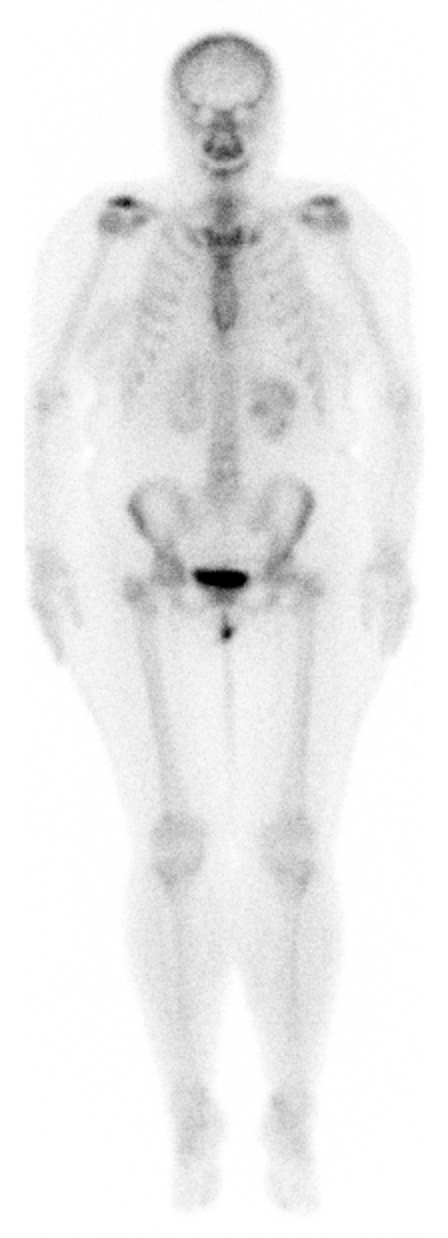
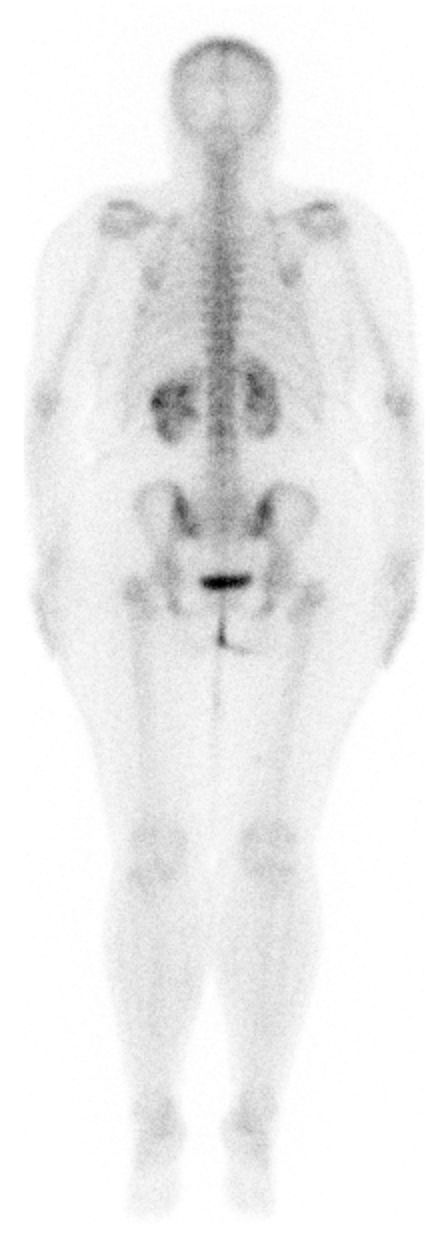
Bone scintigraphy of the whole body.
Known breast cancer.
Anterior and posterior views.
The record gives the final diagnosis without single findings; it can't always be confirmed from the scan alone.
Diagnosis: no bone metastases.